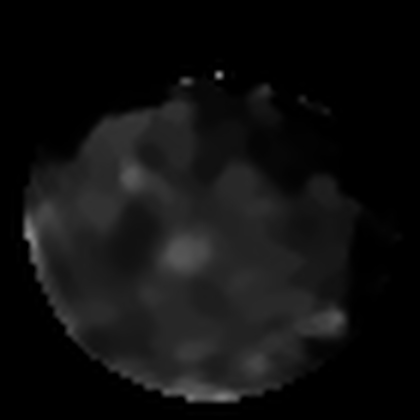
Myocardial perfusion SPECT with Tc-99m sestamibi at rest.
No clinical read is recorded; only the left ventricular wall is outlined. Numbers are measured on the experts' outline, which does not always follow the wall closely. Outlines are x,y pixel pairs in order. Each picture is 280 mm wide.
The front of the chest is at the top and the patient's left on the right.
Transaxial slice 1 of 8, from the top down, 12 mm apart.
Wall outline [177,234,188,234,209,244,209,254,194,269,171,269,162,260,168,243].
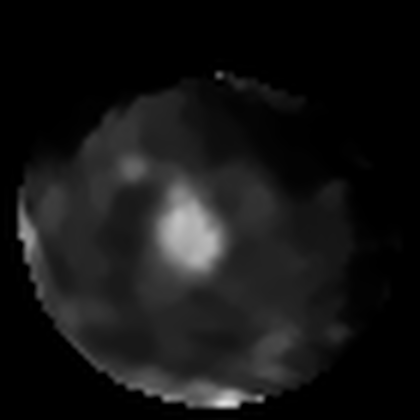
Slice 2.
Wall outline [189,186,200,186,207,192,215,212,227,225,227,254,206,281,171,281,150,254,150,219,158,205,170,204].
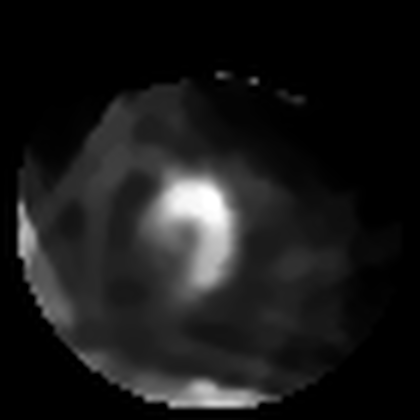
Slice 3.
Wall outline [177,168,212,168,239,201,239,265,228,272,215,291,194,305,175,303,168,290,173,266,162,261,138,236,138,219,156,194,156,183].
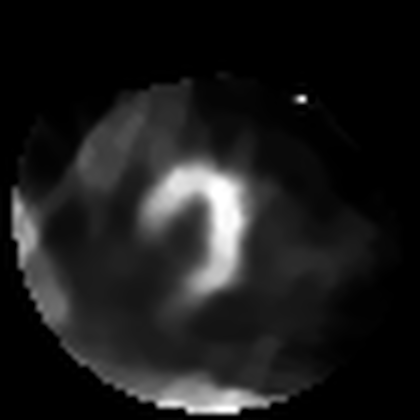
Slice 4.
Wall outline [189,156,212,156,233,170,245,183,257,213,245,243,245,272,227,291,213,293,200,305,178,305,174,301,186,267,198,254,197,212,180,217,158,239,147,239,138,230,138,201,146,186,162,170,176,168].
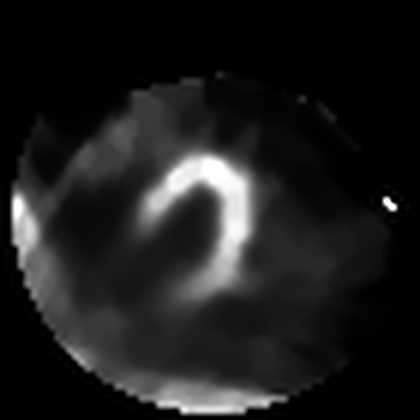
Slice 5.
Wall outline [183,144,206,144,213,150,224,150,239,158,257,177,257,236,245,249,245,272,237,286,200,305,177,305,168,291,186,272,202,263,210,248,210,237,216,230,214,198,206,191,195,191,155,231,142,233,138,229,138,195,160,173,163,158].
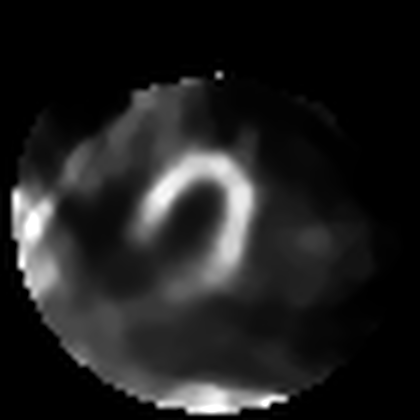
Slice 6.
Wall outline [189,138,213,150,242,150,249,156,251,176,257,183,257,218,251,225,251,248,245,255,243,274,224,282,219,292,207,293,188,305,165,305,156,291,164,277,202,251,222,212,222,195,212,185,189,191,175,204,165,227,146,245,132,236,132,213,158,162].
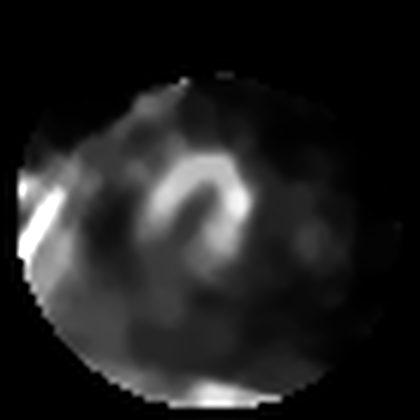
Slice 7.
Wall outline [205,146,238,152,245,170,257,183,257,212,237,262,218,275,189,275,180,266,180,249,204,212,201,204,195,203,181,216,173,236,164,245,138,243,132,236,132,219,144,200,146,186,162,170].
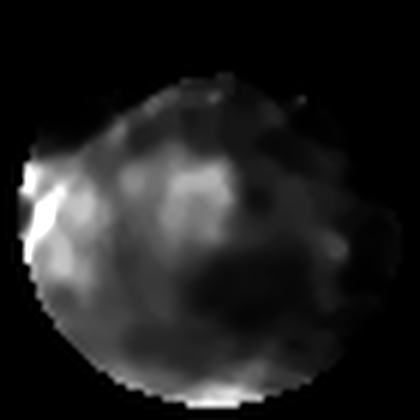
Slice 8.
Wall outline [219,156,233,160,233,218,225,233,208,249,177,245,162,237,150,218,158,198,180,170,193,164,202,166].
Outlined in 3D, the left ventricular wall measures 352 mL.